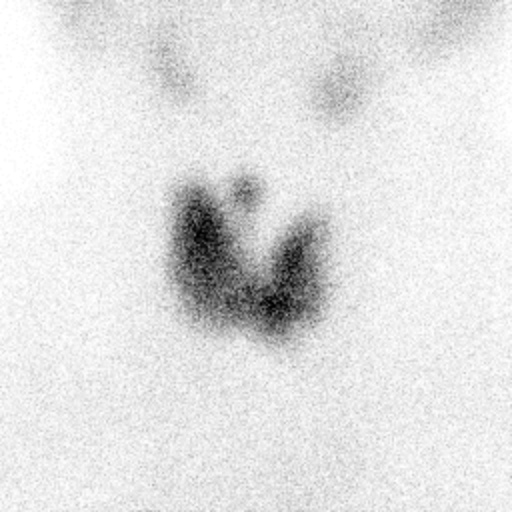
Thyroid scan on a gamma camera (technetium-99m pertechnetate).
Anterior view.
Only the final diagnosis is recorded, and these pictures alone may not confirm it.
Impression: multinodular goiter.